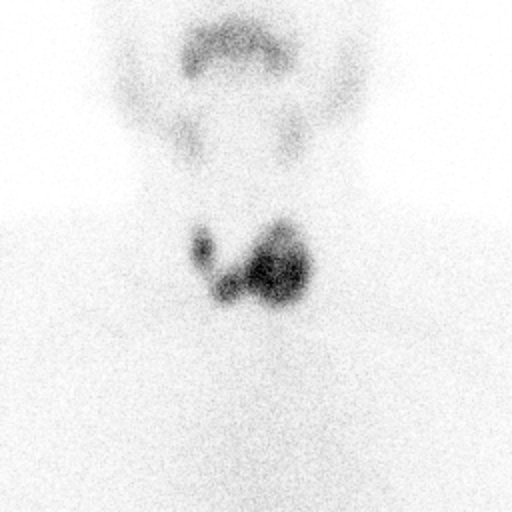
Anterior view.
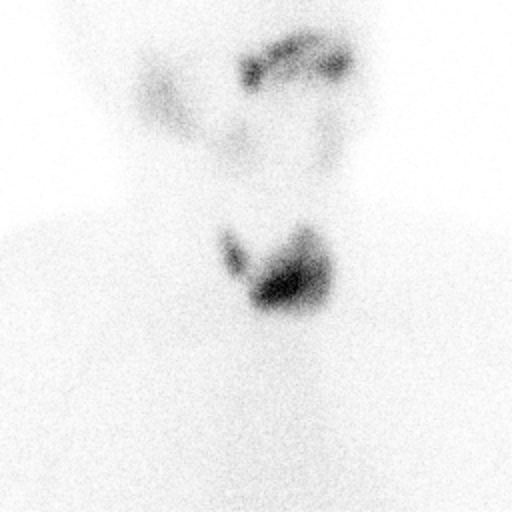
Right anterior oblique view.
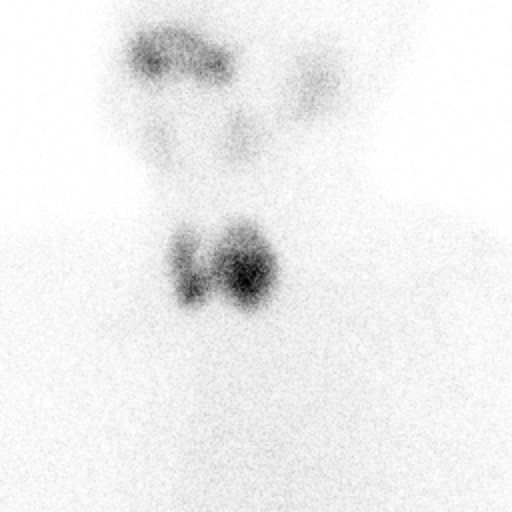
Left anterior oblique view.
Tc-99m pertechnetate thyroid scan.
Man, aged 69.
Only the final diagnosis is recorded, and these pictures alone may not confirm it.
Reported diagnosis: multinodular goiter.